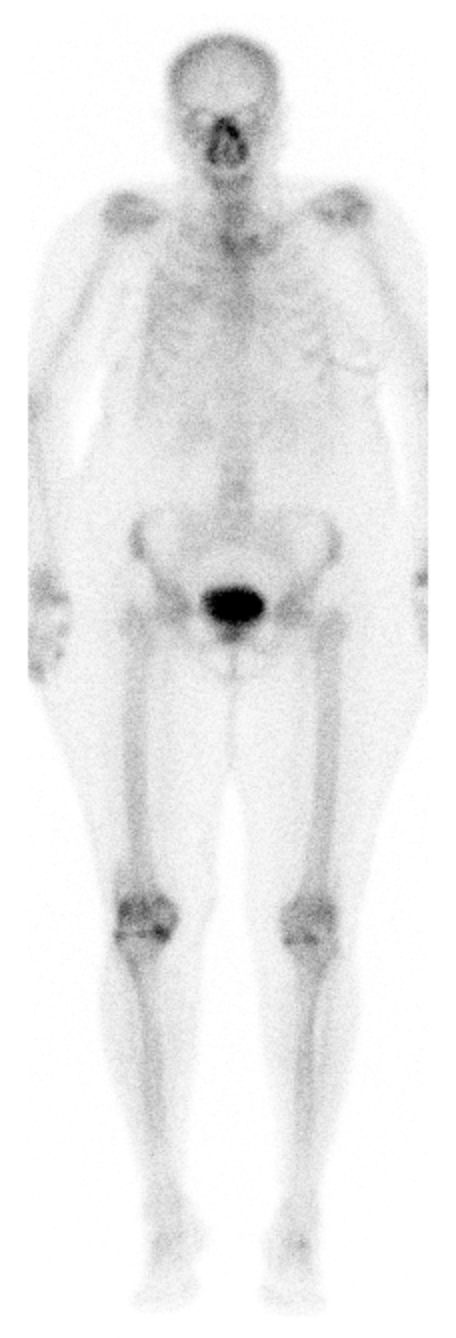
Anterior view.
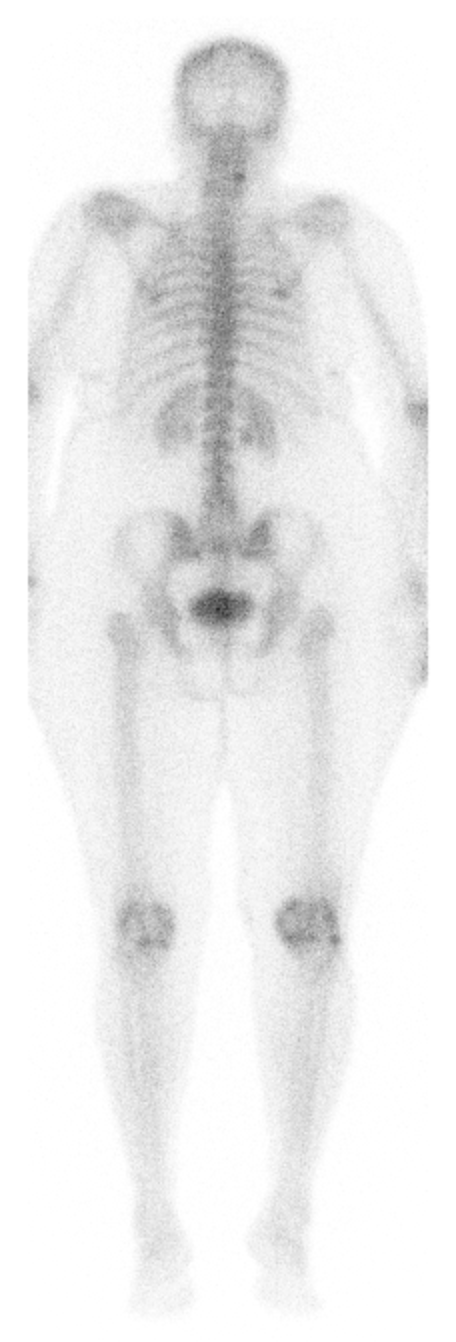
Posterior view.
Whole-body Tc-99m MDP bone scan.
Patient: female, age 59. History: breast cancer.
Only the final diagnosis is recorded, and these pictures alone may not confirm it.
Impression: no bone metastases.